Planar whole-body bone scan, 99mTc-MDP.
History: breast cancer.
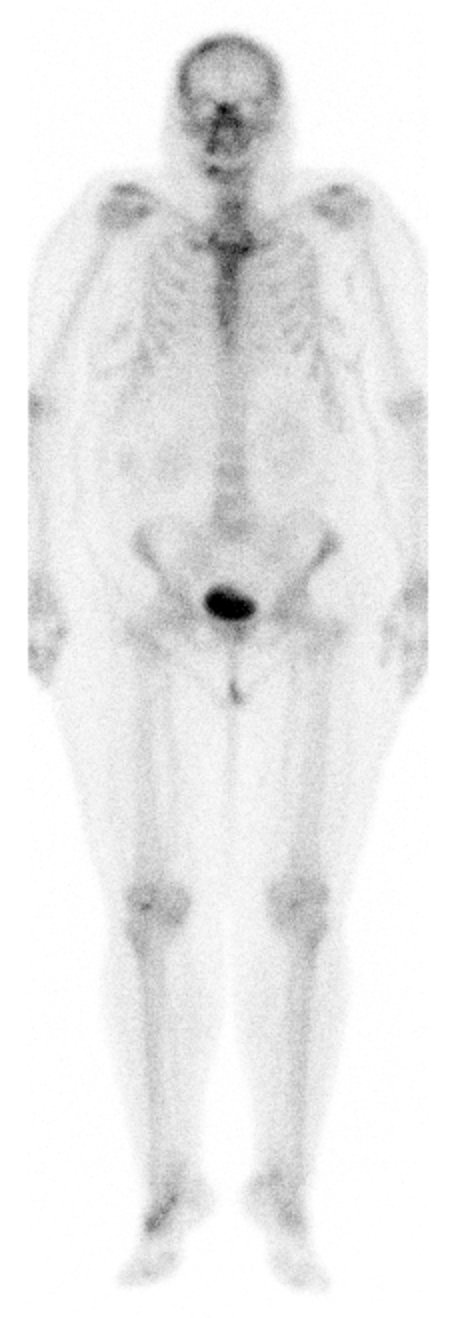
Anterior.
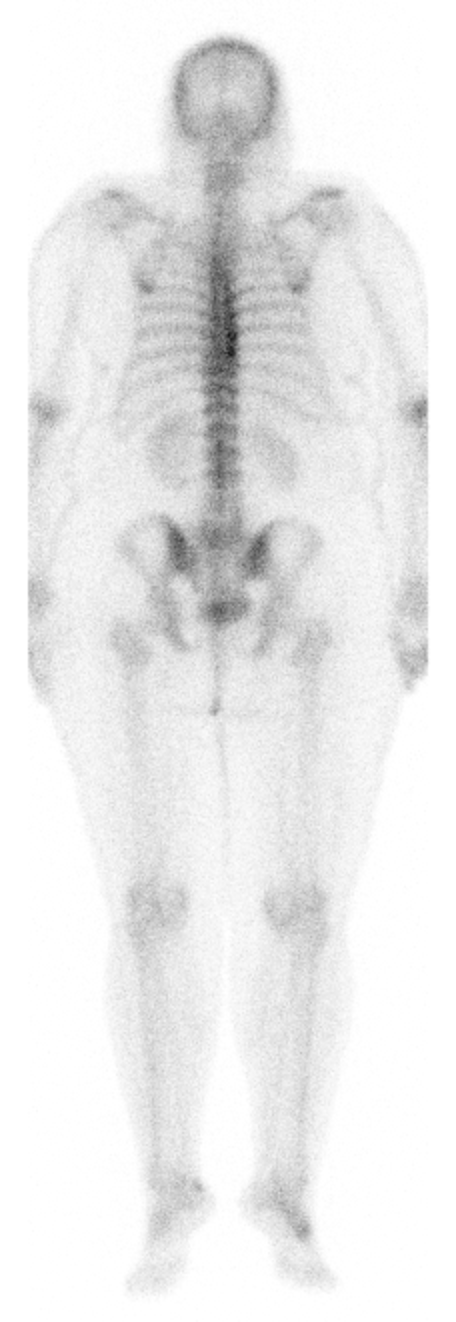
Posterior.
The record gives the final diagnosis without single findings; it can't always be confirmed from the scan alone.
Diagnosis: no bone metastases.